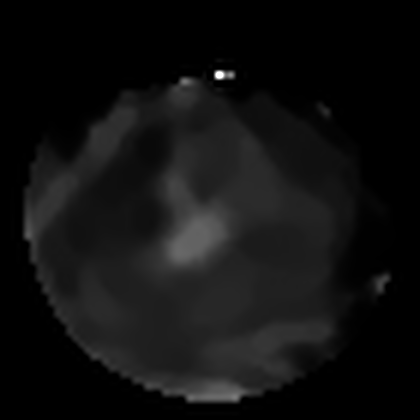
Tc-99m MIBI myocardial perfusion SPECT at rest, CZT camera.
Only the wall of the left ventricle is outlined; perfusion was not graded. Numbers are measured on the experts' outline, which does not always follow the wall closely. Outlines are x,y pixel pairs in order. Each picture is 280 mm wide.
The front of the chest is at the top and the patient's left on the right.
Transaxial slice 1 of 6, from the top down, 12 mm apart.
Wall outline [195,210,215,212,221,219,225,238,194,263,172,263,168,259,168,243].
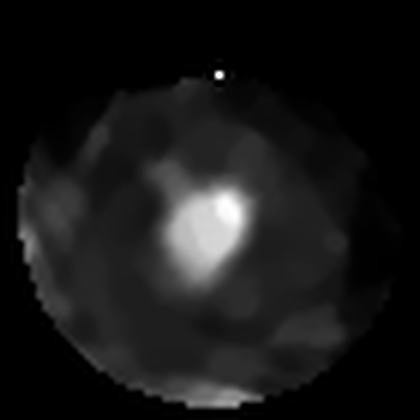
Slice 2.
Wall outline [213,174,236,174,246,189,256,194,257,224,243,251,215,285,183,287,162,254,162,219,188,181,202,184].
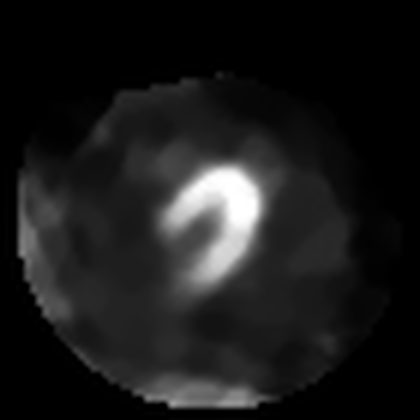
Slice 3.
Wall outline [195,162,254,162,269,177,269,212,257,237,257,254,233,279,206,293,184,293,180,289,180,267,202,235,189,233,182,239,166,239,162,235,162,207,182,174].
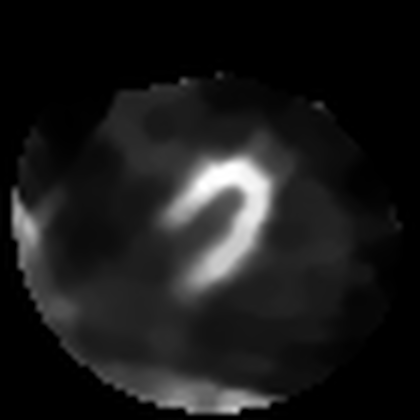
Slice 4.
Wall outline [201,156,263,158,275,171,275,206,269,213,269,224,257,254,233,279,206,293,184,293,180,289,180,267,220,227,232,202,231,198,224,198,188,227,163,225,162,207,178,191,188,168].
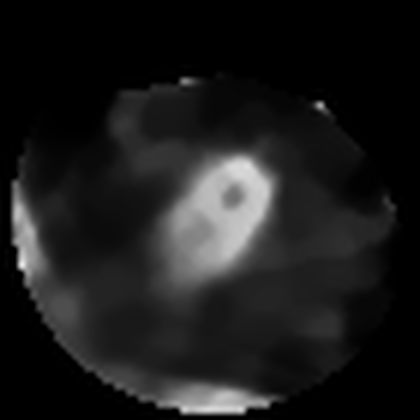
Slice 5.
Wall outline [207,156,263,158,275,171,275,212,263,231,263,242,243,268,200,287,172,287,162,266,162,219,192,176,193,164].
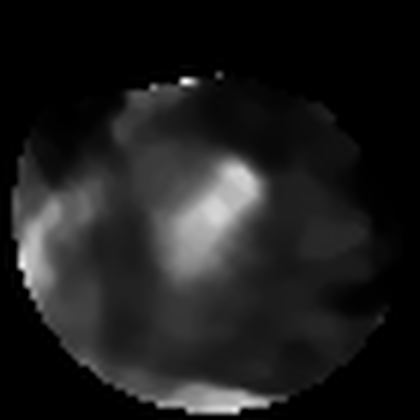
Slice 6.
Wall outline [219,156,245,158,267,180,269,194,221,273,194,287,171,287,162,278,162,243,168,236,174,207,197,189,200,168].
Outlined in 3D, the left ventricular wall measures 281 mL.